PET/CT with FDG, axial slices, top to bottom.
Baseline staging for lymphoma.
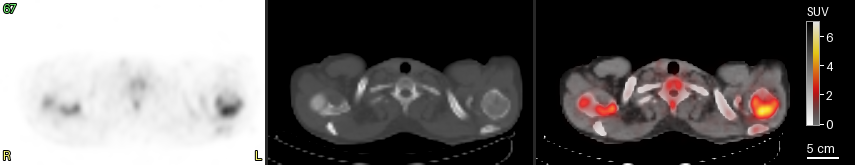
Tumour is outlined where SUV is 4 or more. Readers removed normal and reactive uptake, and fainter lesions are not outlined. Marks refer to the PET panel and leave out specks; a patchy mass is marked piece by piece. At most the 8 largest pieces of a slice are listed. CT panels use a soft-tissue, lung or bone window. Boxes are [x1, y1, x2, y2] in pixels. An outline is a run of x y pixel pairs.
Slice 67, lower neck and thoracic inlet: tumour in bone, on the left, box [222, 105, 235, 115], SUVmax 5.6.
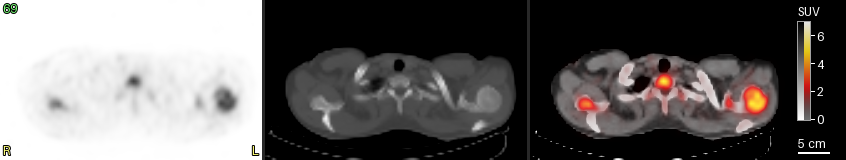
Slice 69, lower neck and thoracic inlet: tumour in bone, near the midline, box [130, 77, 137, 85], SUVmax 5.3; in bone, on the left, box [220, 92, 235, 110], SUVmax 5.1.
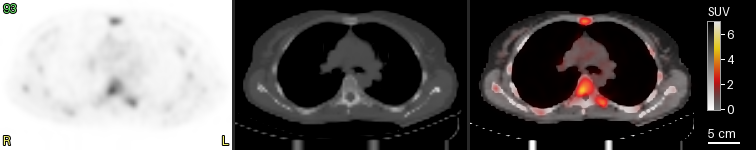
Slice 93, chest: tumour in bone, near the midline, box [110, 87, 115, 92], SUVmax 4.5.
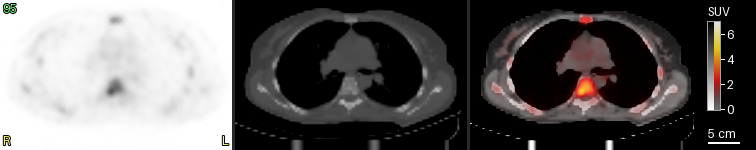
Slice 95, chest: tumour in bone, near the midline, box [110, 85, 117, 94], SUVmax 4.9.
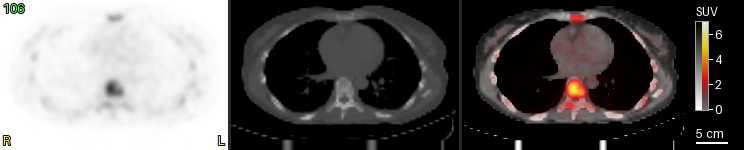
Slice 106, chest: tumour in bone, near the midline, box [108, 82, 120, 95], SUVmax 5.5.
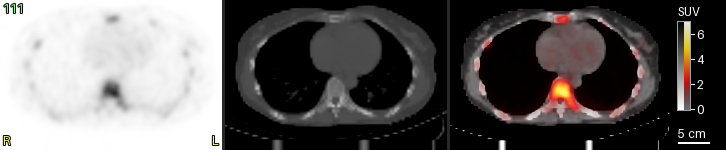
Slice 111, chest: tumour in bone, near the midline, box [105, 85, 120, 97], SUVmax 6.0.
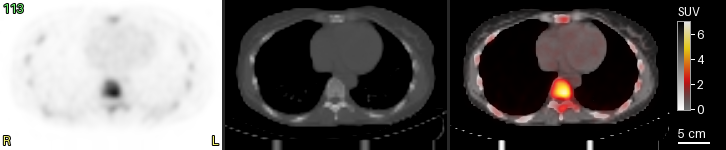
Slice 113, chest: tumour in bone, near the midline, box [105, 83, 120, 97], SUVmax 6.3.
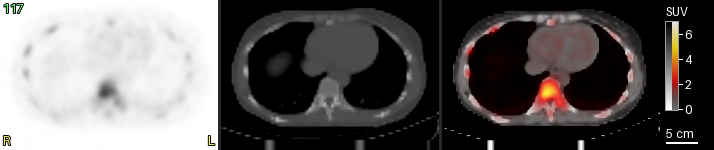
Slice 117, chest: tumour in bone, near the midline, box [100, 87, 112, 97], SUVmax 5.1.
On these slices: tumour from the thoracic inlet to the chest, in bone, SUVmax 6.3.
Tissue diagnosis: diffuse large B-cell lymphoma.